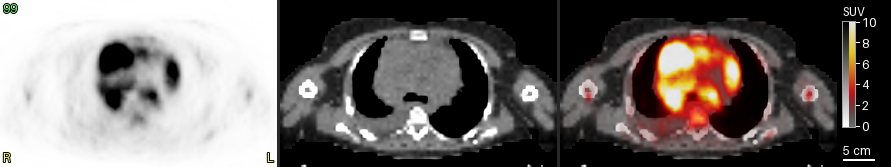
Axial 18F-FDG PET/CT slices; each shows PET in inverted grey, CT and fused PET/CT.
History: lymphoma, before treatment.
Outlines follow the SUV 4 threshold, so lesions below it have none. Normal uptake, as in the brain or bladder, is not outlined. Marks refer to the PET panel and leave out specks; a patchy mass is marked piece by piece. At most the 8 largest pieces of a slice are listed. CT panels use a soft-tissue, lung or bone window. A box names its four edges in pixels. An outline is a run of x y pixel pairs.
Slice 99, chest: tumour in the mediastinum, on both sides of the midline, outline 133 37 137 41 132 46 126 40 105 43 97 57 97 93 112 114 123 110 123 103 132 90 137 92 137 99 145 107 160 110 157 88 152 83 142 87 137 82 137 69 143 63 162 57 167 89 173 94 180 86 180 64 174 55 152 50 144 45 143 37, SUVmax 17.9.
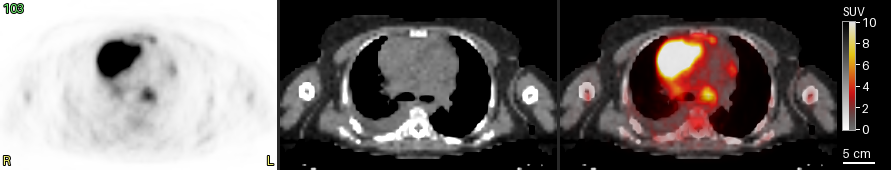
Slice 103, chest:
- On the right, outline 134 34 132 40 122 37 108 40 97 51 97 73 115 97 123 96 123 87 117 82 133 70 133 66 144 55 144 45 137 42 140 37, SUVmax 18.1
- In the mediastinum, on the left, box left=140, top=87, right=157, bottom=103, SUVmax 8.8
- On the left, box left=144, top=37, right=157, bottom=43, SUVmax 5.5
- On the left, box left=170, top=67, right=177, bottom=73, SUVmax 4.5
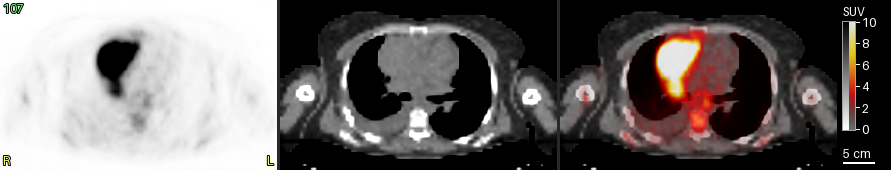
Slice 107, chest:
- On the right, outline 111 37 97 51 97 73 107 93 114 100 123 100 127 94 123 91 123 79 130 76 130 69 140 53 140 41 136 37 125 40 123 37, SUVmax 17.4
- In the mediastinum, on the left, box left=144, top=97, right=150, bottom=107, SUVmax 4.9
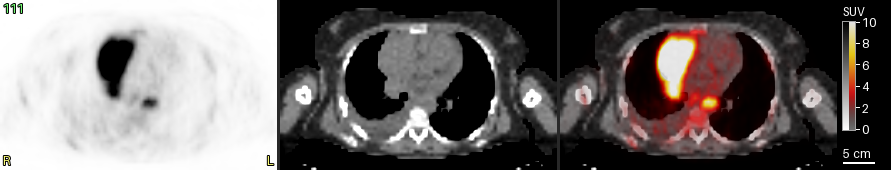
Slice 111, chest:
- On the right, outline 107 37 97 51 97 73 103 81 103 92 111 100 119 100 123 96 120 92 123 90 123 79 127 76 137 41 133 37, SUVmax 16.7
- In the mediastinum, on the left, box left=140, top=97, right=157, bottom=110, SUVmax 9.6
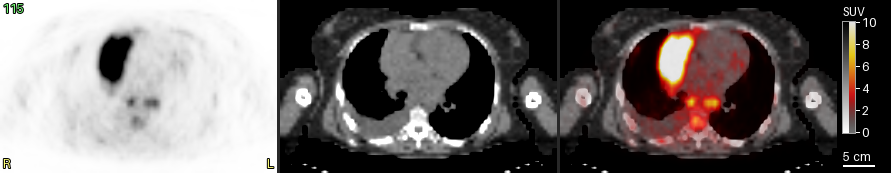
Slice 115, chest:
- On the right, outline 111 33 100 48 97 69 100 79 113 93 115 87 123 83 133 49 133 37 129 33, SUVmax 17.3
- In the mediastinum, near the midline, box left=127, top=96, right=137, bottom=106, SUVmax 7.9
- In the mediastinum, on the left, box left=144, top=97, right=160, bottom=110, SUVmax 6.9
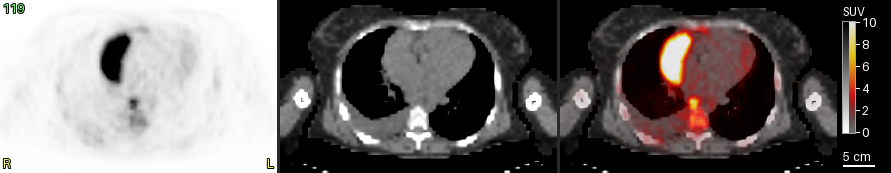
Slice 119, chest:
- On the right, outline 118 33 100 51 100 72 115 87 123 83 123 59 130 49 130 34, SUVmax 17.1
- In the mediastinum, near the midline, box left=130, top=96, right=140, bottom=113, SUVmax 9.0
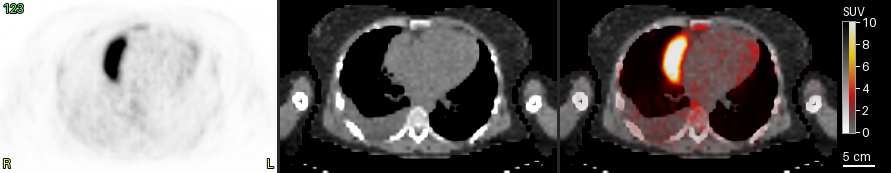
Slice 123, chest: tumour on the right, outline 114 37 103 51 103 72 111 83 119 83 120 62 127 49 127 38, SUVmax 17.1.
On these slices: tumour at the level of the chest, partly in the mediastinum, on both sides, SUVmax 18.1.
Tissue diagnosis: Hodgkin lymphoma.